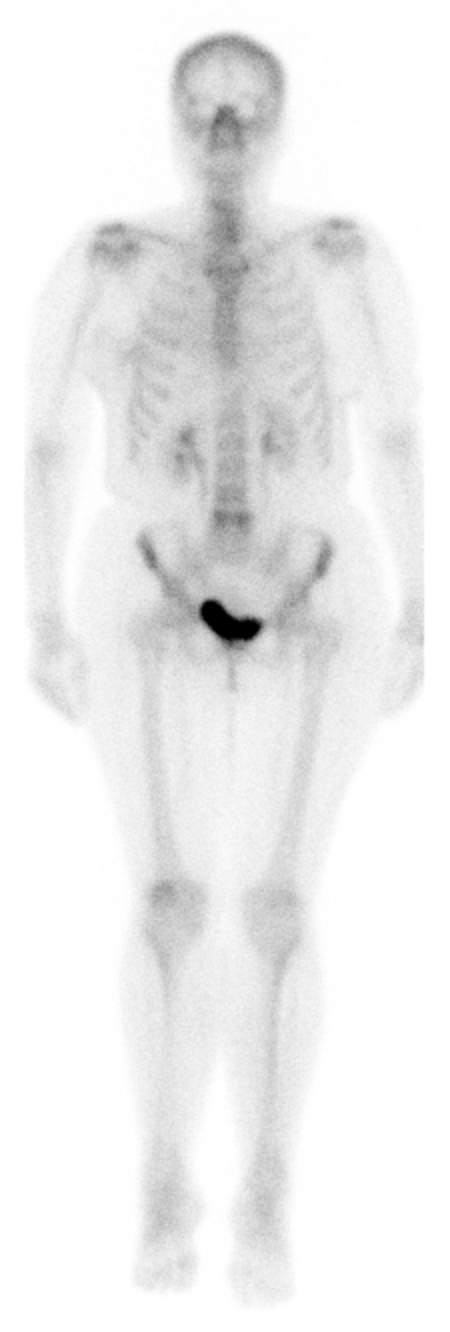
Anterior view.
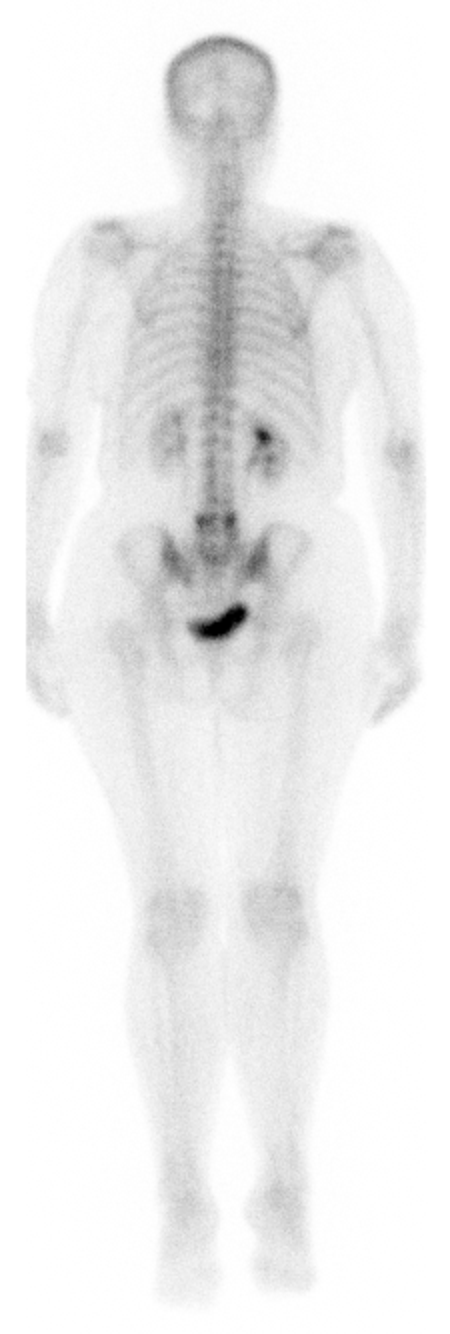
Posterior view.
Whole-body bone scintigraphy with Tc-99m MDP.
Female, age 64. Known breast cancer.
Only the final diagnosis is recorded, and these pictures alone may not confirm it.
Reported diagnosis: no bone metastases.